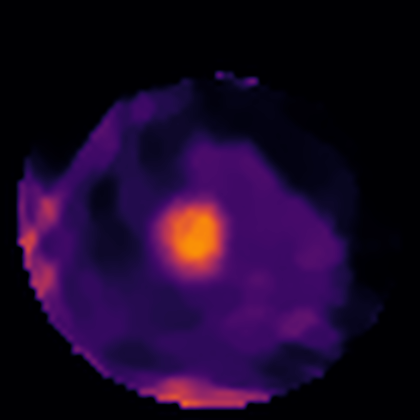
Tc-99m MIBI myocardial perfusion SPECT, CZT camera.
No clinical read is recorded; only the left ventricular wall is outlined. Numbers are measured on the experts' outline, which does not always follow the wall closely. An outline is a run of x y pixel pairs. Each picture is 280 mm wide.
The front of the chest is at the top and the patient's left on the right.
Transaxial slice 1 of 6, from the top down, 12 mm apart.
Wall outline 195 198 206 198 219 210 221 224 227 231 221 254 200 275 180 267 162 242 164 216 177 204 188 204.
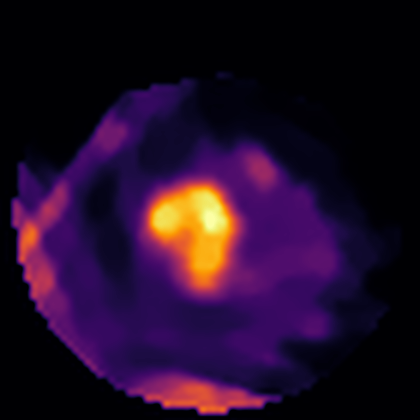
Slice 2.
Wall outline 183 180 221 182 239 219 233 260 212 287 192 285 180 272 172 252 156 243 144 224 146 204 165 186 176 186.
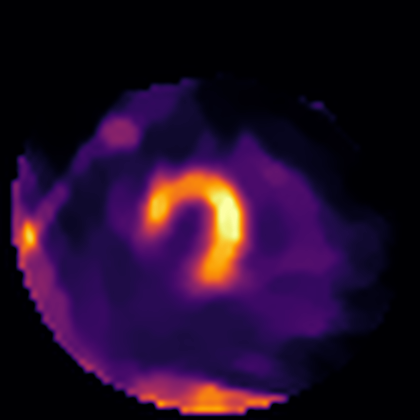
Slice 3.
Wall outline 189 168 224 174 245 201 245 248 233 267 233 278 224 287 202 287 194 274 198 255 204 248 201 204 180 205 158 233 144 229 144 201 157 176 172 178.
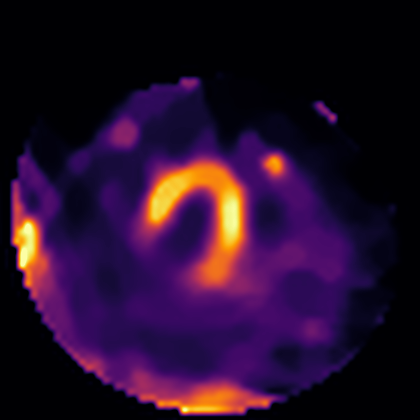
Slice 4.
Wall outline 189 162 218 162 231 169 245 189 245 248 233 267 233 278 224 287 202 287 198 283 198 267 210 242 207 192 192 193 164 227 148 227 144 223 144 201 157 176.
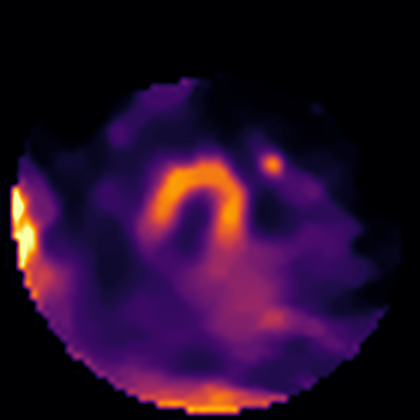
Slice 5.
Wall outline 195 162 224 162 245 189 245 218 239 225 239 242 230 251 216 247 216 196 202 187 186 194 173 213 171 226 154 227 150 223 150 195 158 180 171 168 188 168.
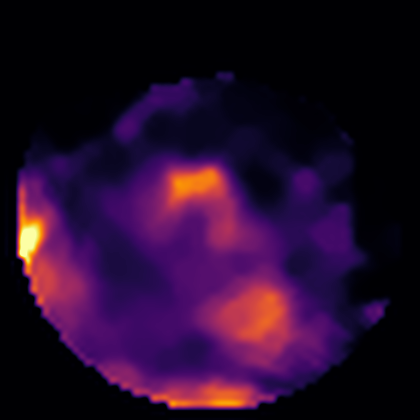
Slice 6.
Wall outline 177 168 219 169 227 183 226 195 195 197 182 209 171 209 162 195 168 188 168 177.
Volume of the experts' 3D outline of the wall: 166 mL.